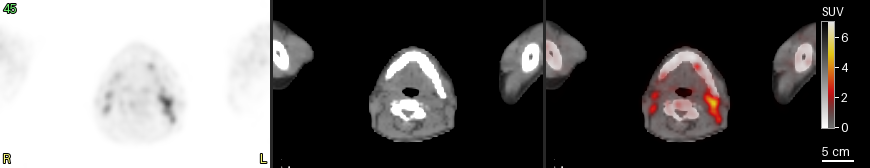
FDG PET/CT cross-sections from the top down: PET, CT and both together.
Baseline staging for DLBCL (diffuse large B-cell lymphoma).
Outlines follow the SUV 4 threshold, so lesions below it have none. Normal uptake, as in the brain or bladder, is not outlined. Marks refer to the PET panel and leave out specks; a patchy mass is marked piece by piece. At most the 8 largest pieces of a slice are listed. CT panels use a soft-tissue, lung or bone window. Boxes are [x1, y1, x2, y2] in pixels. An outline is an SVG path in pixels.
Slice 45, neck: tumour on the left, box [162, 98, 170, 108], SUVmax 5.0.
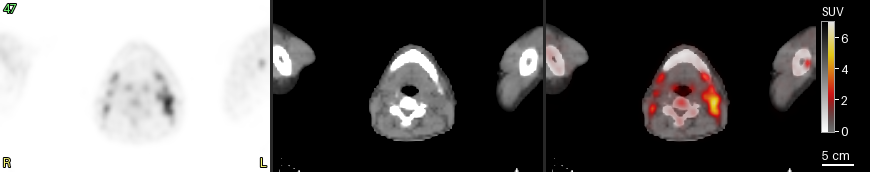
Slice 47, neck: tumour on the left, box [165, 97, 173, 112], SUVmax 5.8.
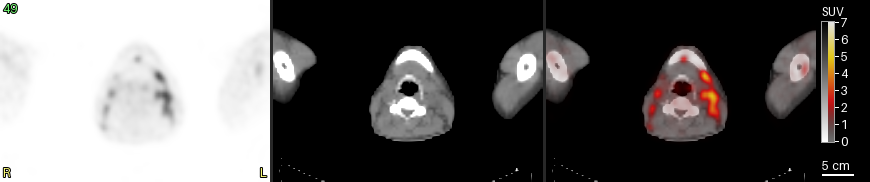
Slice 49, neck: tumour on the left, box [162, 92, 170, 102], SUVmax 4.9.
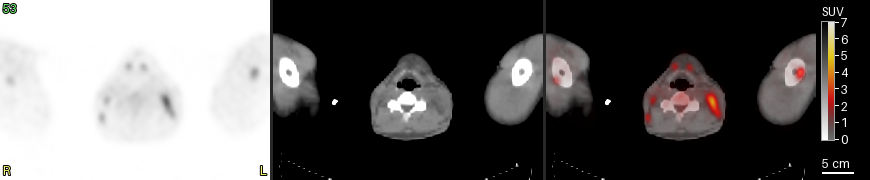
Slice 53, neck: tumour on the left, box [165, 98, 168, 105], SUVmax 4.6.
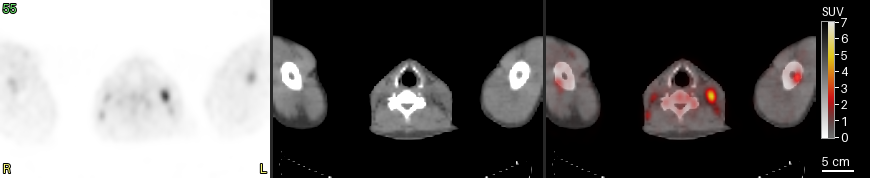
Slice 55, neck: tumour on the left, box [162, 93, 168, 100], SUVmax 5.3.
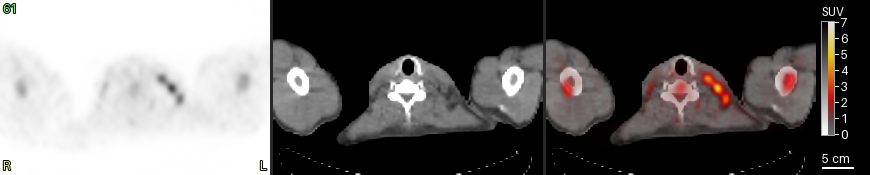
Slice 61, neck: tumour on the left, box [170, 85, 175, 93], SUVmax 5.5.
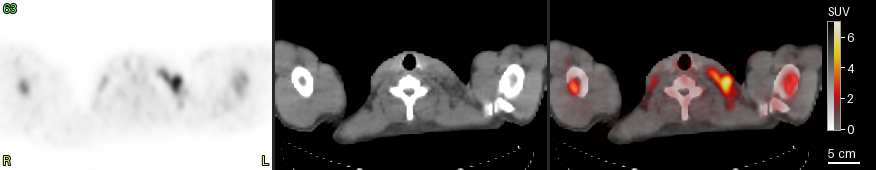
Slice 63, neck: tumour on the left, outline M165 74V80L170 81L172 89L177 93L183 80L173 77L170 79Z, SUVmax 6.3.
These slices show tumour at the level of the neck, on the left; the highest SUV on them is 6.3.